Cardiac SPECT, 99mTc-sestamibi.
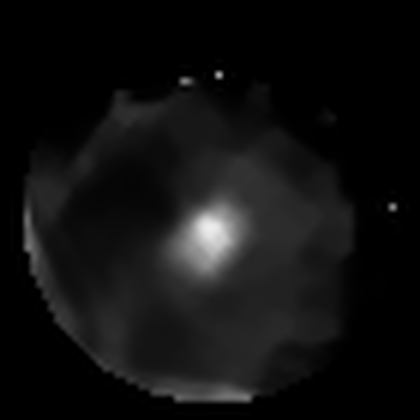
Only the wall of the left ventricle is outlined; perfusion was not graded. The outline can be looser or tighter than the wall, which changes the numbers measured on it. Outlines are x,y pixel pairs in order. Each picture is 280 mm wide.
The front of the chest is at the top and the patient's left on the right.
Transaxial slice 1 of 6, from the top down, 12 mm apart.
Wall outline [213,198,224,198,243,216,245,236,231,262,212,275,195,275,174,254,174,237,182,222].
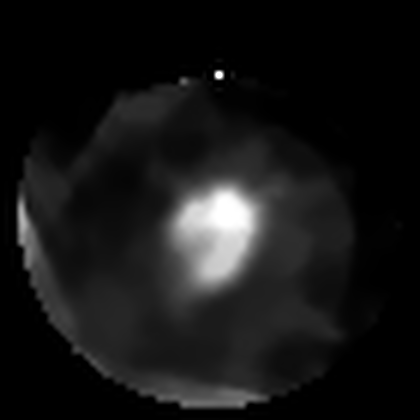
Slice 2.
Wall outline [213,180,236,180,257,194,263,201,263,230,257,237,256,249,246,254,245,266,233,279,212,293,196,293,186,278,180,255,168,242,168,219,192,188,206,186].
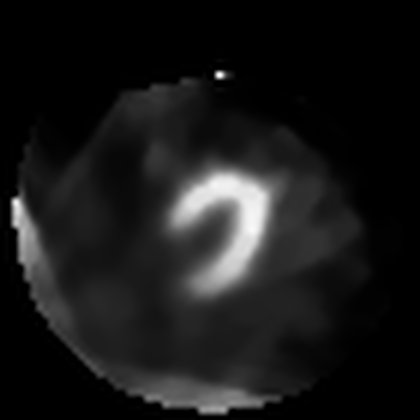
Slice 3.
Wall outline [207,168,242,168,275,184,269,230,257,254,243,275,218,293,194,292,192,273,222,242,227,218,213,215,188,233,177,233,168,224,168,207,176,192].
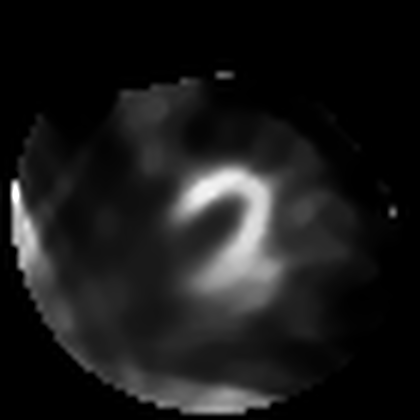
Slice 4.
Wall outline [219,162,242,162,255,174,273,181,275,206,269,213,269,230,257,243,256,255,246,260,239,273,228,278,221,291,201,293,192,279,200,264,234,230,240,218,240,196,235,191,225,191,203,213,188,221,175,219,174,201,180,194,180,183,192,170,212,168].
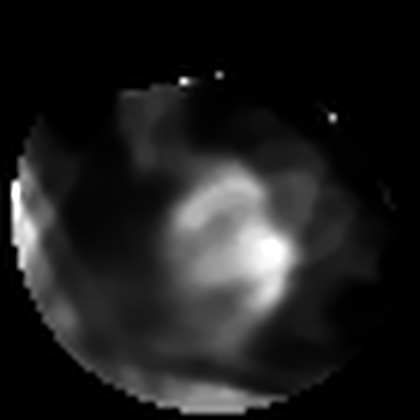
Slice 5.
Wall outline [214,168,251,170,269,189,269,217,241,240,227,261,227,272,219,286,189,287,180,278,180,267,174,260,174,207,191,196].
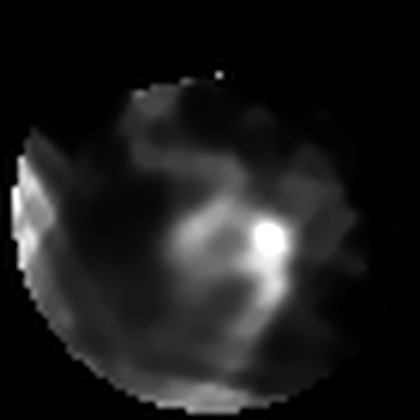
Slice 6.
Wall outline [219,192,233,196,233,218,221,237,221,271,213,275,206,269,183,269,174,260,174,225,186,212].
Volume of the experts' 3D outline of the wall: 201 mL.